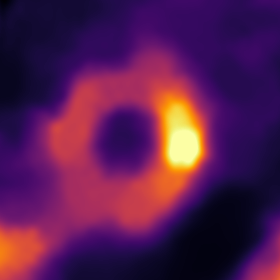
Tc-99m MIBI myocardial perfusion SPECT at rest, CZT camera.
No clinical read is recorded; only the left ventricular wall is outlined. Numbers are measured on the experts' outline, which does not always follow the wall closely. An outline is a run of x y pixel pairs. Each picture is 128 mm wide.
On short-axis slices the anterior wall is at the top and the septum on the left; the apex points right on the vertical and up on the horizontal long axis.
Short axis, apical third.
Wall outline 136 63 174 65 197 86 211 110 212 151 184 200 154 225 113 225 107 218 93 215 59 177 50 125 53 117 69 104 80 76 119 73; cavity 121 108 141 112 149 121 150 153 138 168 104 166 94 144 99 118.
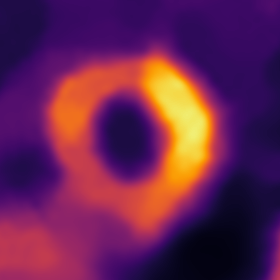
Mid-ventricular short-axis slice.
Wall outline 139 53 179 59 194 72 220 109 221 160 193 205 177 212 159 238 112 228 91 211 75 205 63 188 63 170 41 118 48 88 68 68 85 66 95 58 132 57; cavity 117 96 133 96 141 102 157 137 154 167 137 180 108 169 96 146 98 118.
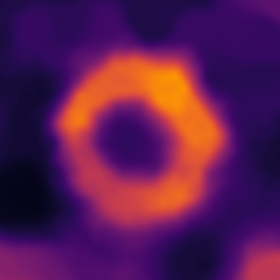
Short axis, basal third.
Wall outline 116 51 183 53 196 71 226 135 225 153 209 179 209 190 201 203 174 222 136 232 106 220 88 195 69 184 58 148 59 110 88 63; cavity 119 109 139 109 161 129 165 157 156 174 119 174 95 149 93 138 98 124.
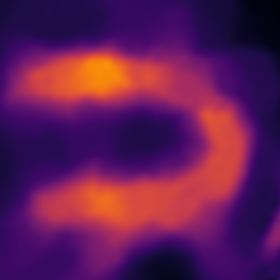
Vertical long-axis slice.
Wall outline 85 48 160 56 186 63 206 76 212 89 227 99 237 116 251 128 241 185 230 203 163 233 145 231 133 236 119 233 106 237 73 228 53 231 32 217 30 208 37 194 88 171 128 179 157 175 189 164 199 148 186 114 172 109 165 100 124 100 105 107 87 104 61 112 23 102 14 95 14 82 27 64 59 50 77 52.
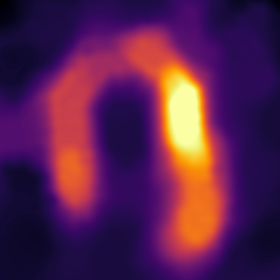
Horizontal long axis.
Wall outline 156 28 163 29 177 50 194 61 197 72 209 84 213 124 220 133 227 213 221 228 222 239 189 263 173 262 161 239 165 204 163 180 157 170 160 152 153 142 150 93 136 78 108 78 93 96 94 108 88 121 98 156 100 190 79 218 60 218 59 197 50 173 46 114 53 89 81 55 105 48 135 30.
Outlined in 3D, the left ventricular wall measures 343 mL.